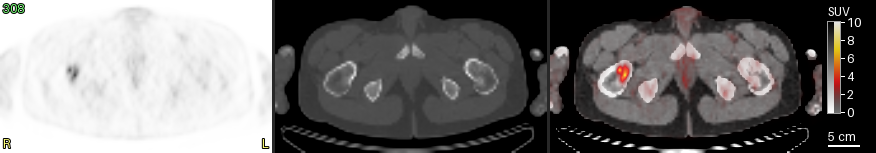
PET/CT with FDG, axial slices, top to bottom.
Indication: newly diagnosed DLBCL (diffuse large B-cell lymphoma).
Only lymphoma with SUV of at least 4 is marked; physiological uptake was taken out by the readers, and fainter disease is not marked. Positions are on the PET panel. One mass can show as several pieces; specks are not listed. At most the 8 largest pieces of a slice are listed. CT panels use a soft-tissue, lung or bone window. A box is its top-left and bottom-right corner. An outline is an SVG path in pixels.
Slice 308, pelvis: tumour in bone, on the right, box (71, 69), (79, 79), SUVmax 7.7.
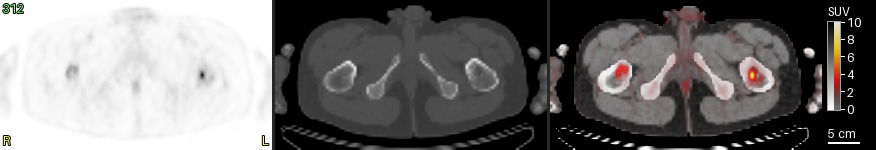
Slice 312, pelvis: tumour in bone, on the left, box (201, 71), (206, 79), SUVmax 10.2.
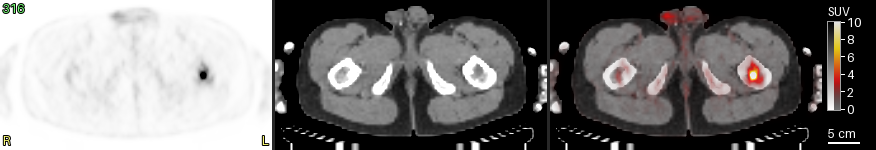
Slice 316, thighs: tumour on the left, box (198, 66), (208, 81), SUVmax 20.0.
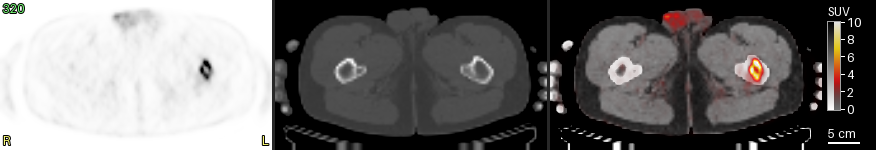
Slice 320, thighs: tumour in bone, on the left, outline M204 59L199 71L207 81L211 78V64Z, SUVmax 14.2.
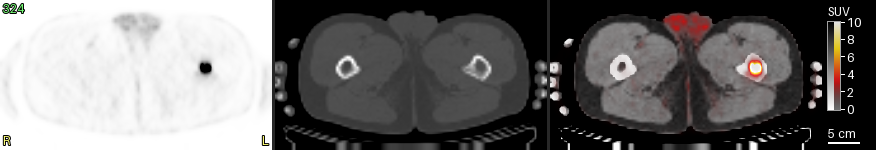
Slice 324, thighs: tumour in bone, on the left, box (198, 61), (211, 74), SUVmax 21.4.
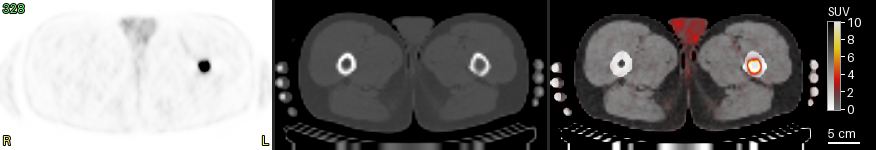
Slice 328, thighs: tumour in bone, on the left, box (198, 61), (211, 74), SUVmax 21.9.
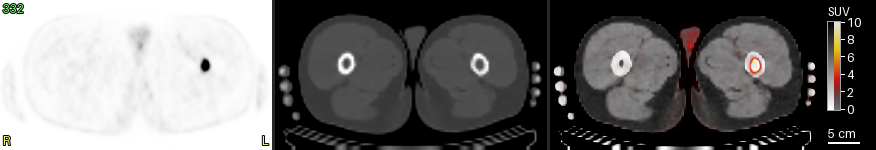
Slice 332, thighs: tumour in bone, on the left, box (201, 59), (211, 71), SUVmax 25.5.
On these slices: tumour from the pelvis to the thighs, mostly in bone, on both sides, SUVmax 25.5.